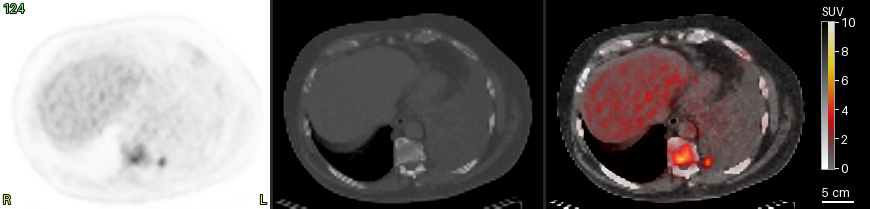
FDG PET/CT cross-sections from the top down: PET, CT and both together.
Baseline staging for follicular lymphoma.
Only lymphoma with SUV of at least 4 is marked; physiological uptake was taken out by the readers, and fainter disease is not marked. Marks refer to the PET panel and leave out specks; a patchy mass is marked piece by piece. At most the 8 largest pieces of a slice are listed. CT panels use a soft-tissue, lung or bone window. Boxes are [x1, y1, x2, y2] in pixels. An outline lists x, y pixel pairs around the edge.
{"slice": 124, "level": "diaphragm", "tumour": [{"place": "in bone, near the midline", "box": [130, 148, 143, 163], "suv_max": 6.7}]}
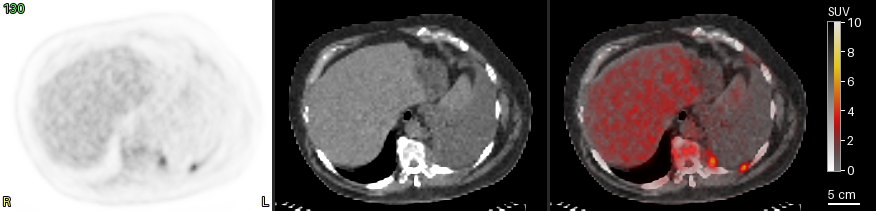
{"slice": 130, "level": "diaphragm", "tumour": [{"place": "on the left", "box": [160, 158, 165, 165], "suv_max": 5.6}]}
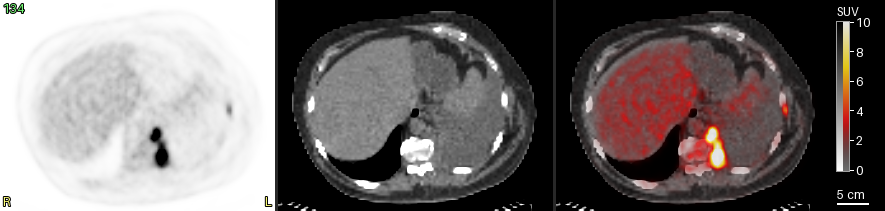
{"slice": 134, "level": "diaphragm", "tumour": [{"place": "on the left", "outline": [153, 127, 148, 140, 158, 149, 153, 153, 153, 165, 156, 168, 167, 168, 171, 164, 171, 156, 163, 138, 163, 130, 160, 127], "suv_max": 17.5}]}
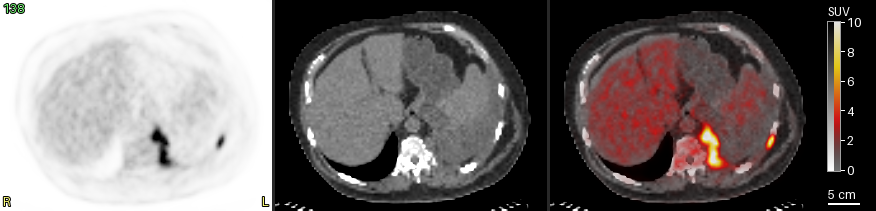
{"slice": 138, "level": "diaphragm", "tumour": [{"place": "on the left", "outline": [155, 125, 150, 139, 158, 147, 158, 165, 161, 168, 170, 168, 173, 161, 168, 156, 170, 143, 163, 131], "suv_max": 12.1}, {"place": "on the left", "box": [216, 135, 224, 147], "suv_max": 10.1}]}
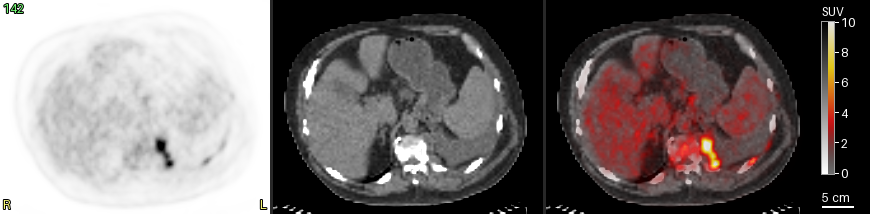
{"slice": 142, "level": "abdomen", "tumour": [{"place": "on the left", "outline": [156, 138, 155, 152, 163, 157, 163, 165, 166, 168, 173, 168, 171, 154, 166, 149, 168, 141, 165, 138], "suv_max": 13.5}]}
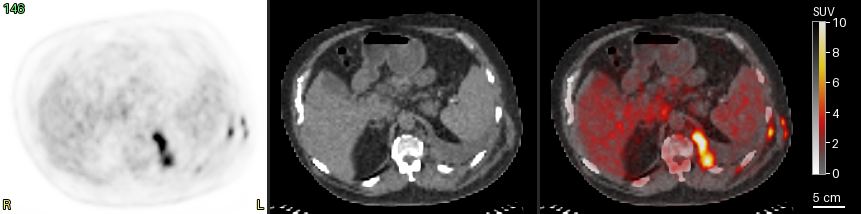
{"slice": 146, "level": "abdomen", "tumour": [{"place": "on the right", "box": [122, 110, 127, 115], "suv_max": 4.7}, {"place": "on the left", "outline": [156, 130, 153, 133, 153, 140, 158, 145, 160, 162, 163, 168, 170, 168, 173, 165, 173, 154, 168, 149, 165, 135], "suv_max": 12.9}, {"place": "on the left", "box": [244, 133, 247, 138], "suv_max": 4.9}]}
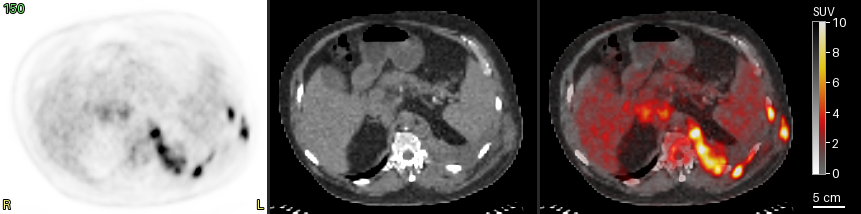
{"slice": 150, "level": "abdomen", "tumour": [{"place": "on the right", "box": [102, 107, 112, 120], "suv_max": 5.4}, {"place": "on the right", "box": [117, 110, 130, 120], "suv_max": 5.7}, {"place": "on the left", "outline": [150, 125, 147, 139, 155, 144, 155, 152, 160, 162, 166, 171, 172, 171, 180, 176, 186, 159, 182, 155, 177, 155, 163, 141, 163, 133, 157, 125, 154, 127], "suv_max": 14.0}, {"place": "on the left", "box": [191, 166, 203, 178], "suv_max": 14.8}, {"place": "on the left", "box": [206, 153, 214, 163], "suv_max": 5.6}, {"place": "on the left", "box": [226, 107, 234, 122], "suv_max": 11.5}, {"place": "on the left", "outline": [242, 117, 239, 137, 246, 140, 249, 137, 249, 128, 244, 123, 243, 116], "suv_max": 11.5}]}
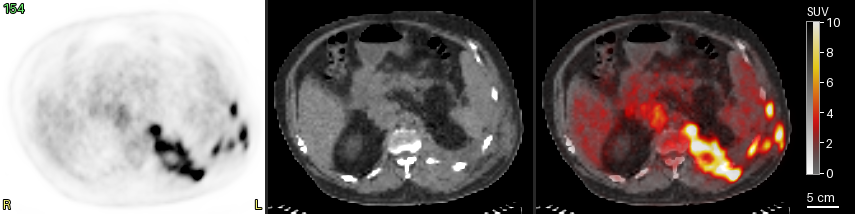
{"slice": 154, "level": "abdomen", "tumour": [{"place": "on the right", "outline": [121, 104, 117, 108, 115, 125, 122, 125, 124, 120, 130, 122, 127, 118, 125, 105], "suv_max": 5.8}, {"place": "on the left", "outline": [151, 122, 145, 128, 145, 134, 153, 142, 153, 152, 161, 160, 163, 168, 177, 176, 185, 176, 194, 183, 201, 181, 206, 168, 198, 168, 180, 140, 165, 138, 163, 128], "suv_max": 20.9}, {"place": "on the left", "outline": [220, 138, 211, 149, 212, 158, 219, 155, 222, 149], "suv_max": 10.4}, {"place": "on the left", "box": [225, 140, 234, 150], "suv_max": 7.9}, {"place": "on the left", "box": [229, 102, 237, 120], "suv_max": 14.8}, {"place": "on the left", "box": [237, 125, 247, 150], "suv_max": 13.8}]}
On these slices: tumour from the diaphragm to the abdomen, on both sides, SUVmax 20.9.